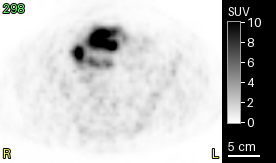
Axial 18F-FDG PET slices in inverted grey.
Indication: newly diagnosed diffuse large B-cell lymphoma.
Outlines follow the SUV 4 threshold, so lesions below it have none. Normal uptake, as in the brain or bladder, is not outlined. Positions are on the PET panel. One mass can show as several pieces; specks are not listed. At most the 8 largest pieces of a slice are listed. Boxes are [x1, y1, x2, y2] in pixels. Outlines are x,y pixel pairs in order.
Slice 298, pelvis: tumour mainly on the right, crossing the midline, outline [93,27,89,35,70,52,80,66,87,63,91,67,111,67,112,60,89,57,86,52,94,50,99,53,101,50,103,53,115,53,119,49,119,39,121,37,125,40,126,34,119,27], SUVmax 16.7.
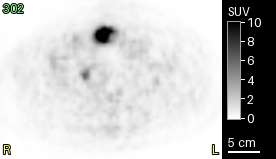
Slice 302, pelvis: tumour on the right, box [93, 26, 116, 43], SUVmax 15.5.
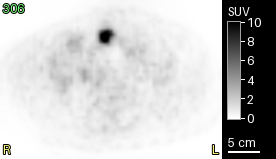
Slice 306, pelvis: tumour on the right, box [99, 30, 116, 46], SUVmax 13.5.
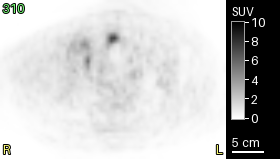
Slice 310, pelvis:
- On the right, box [86, 57, 90, 66], SUVmax 5.7
- Near the midline, box [106, 33, 119, 43], SUVmax 7.5
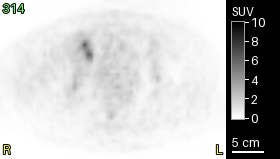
Slice 314, pelvis: tumour on the right, outline [83,39,86,58,93,61,90,44,84,39], SUVmax 6.7.
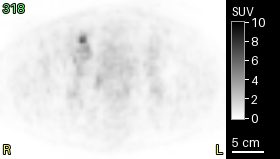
Slice 318, pelvis: tumour on the right, box [80, 36, 86, 43], SUVmax 6.7.
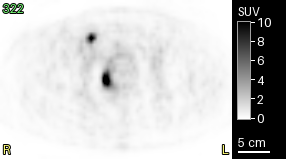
Slice 322, pelvis: tumour on the right, box [86, 33, 96, 43], SUVmax 12.5.
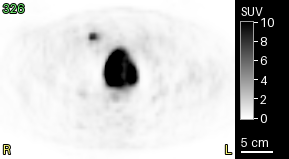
Slice 326, pelvis: tumour on the right, box [89, 33, 99, 40], SUVmax 9.2.
These slices show tumour at the level of the pelvis; the highest SUV on them is 16.7.